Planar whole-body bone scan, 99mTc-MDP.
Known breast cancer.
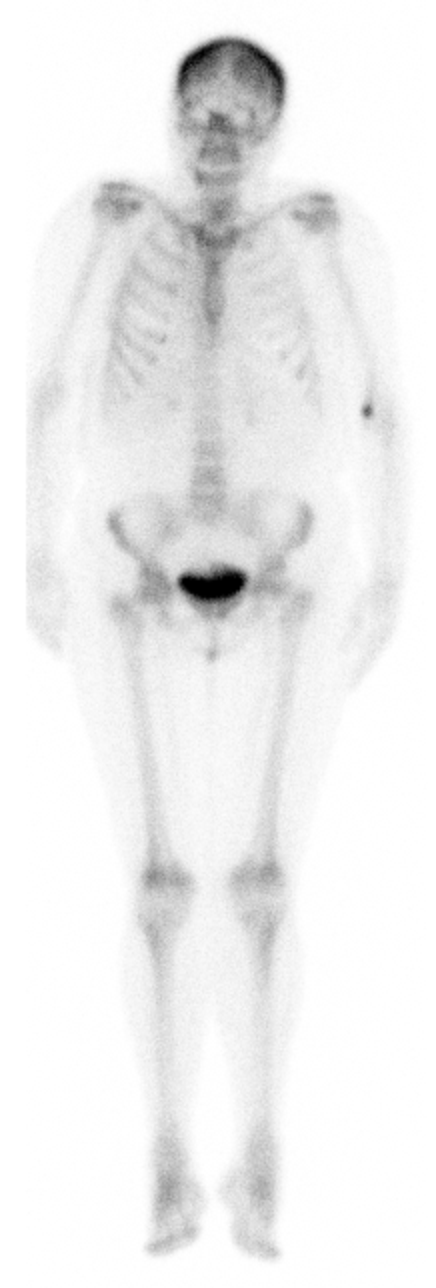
Anterior view.
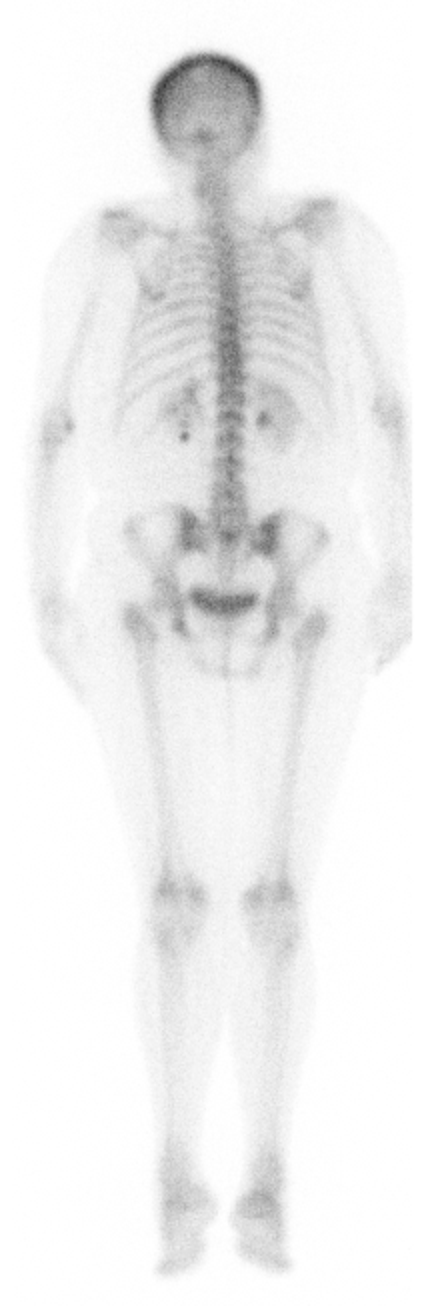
Posterior view.
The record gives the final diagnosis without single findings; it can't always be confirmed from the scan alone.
The study was read as follows: no bone metastases.